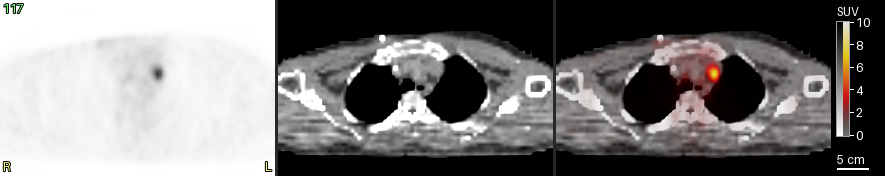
PET/CT with FDG, axial slices, top to bottom.
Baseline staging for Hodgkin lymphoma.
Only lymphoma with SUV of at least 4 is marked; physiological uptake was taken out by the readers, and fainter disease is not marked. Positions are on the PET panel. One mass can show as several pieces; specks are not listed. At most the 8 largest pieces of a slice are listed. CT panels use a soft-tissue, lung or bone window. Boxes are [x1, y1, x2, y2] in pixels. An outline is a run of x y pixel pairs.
Slice 117, chest: tumour in the mediastinum, on the left, box [152, 66, 162, 80], SUVmax 7.9.
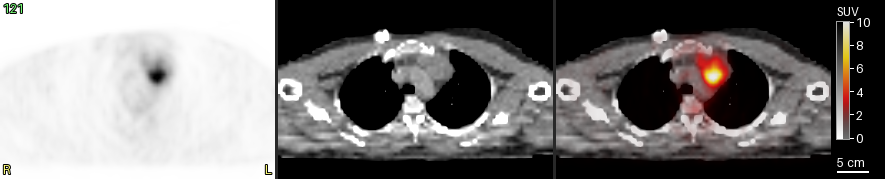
Slice 121, chest: tumour in the mediastinum, on the left, outline 161 59 146 70 153 86 162 86 169 79, SUVmax 10.7.
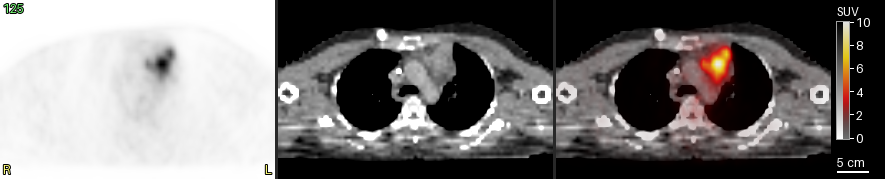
Slice 125, chest: tumour on the left, outline 166 50 156 57 154 63 146 60 146 69 161 80 169 75 169 68 176 58 172 50, SUVmax 10.1.
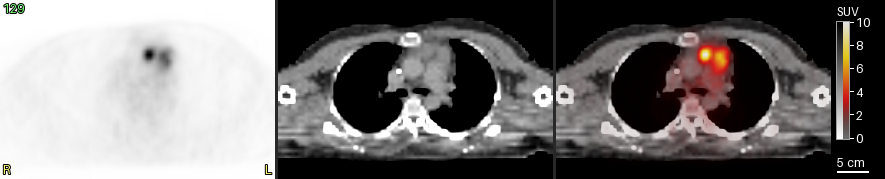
Slice 129, chest: tumour on the left, outline 147 46 142 51 142 58 147 63 157 60 168 71 172 62 169 51 160 50 158 52 154 46, SUVmax 10.4.
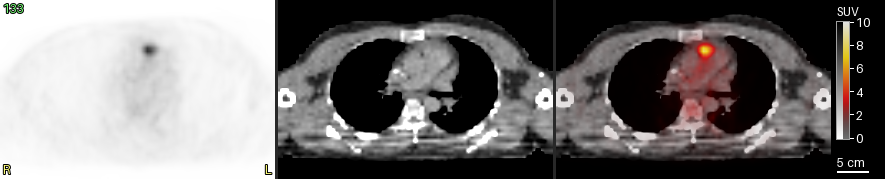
Slice 133, chest: tumour on the left, box [142, 46, 156, 56], SUVmax 8.0.
On these slices: tumour at the level of the chest, mostly in the mediastinum, on the left, SUVmax 10.7.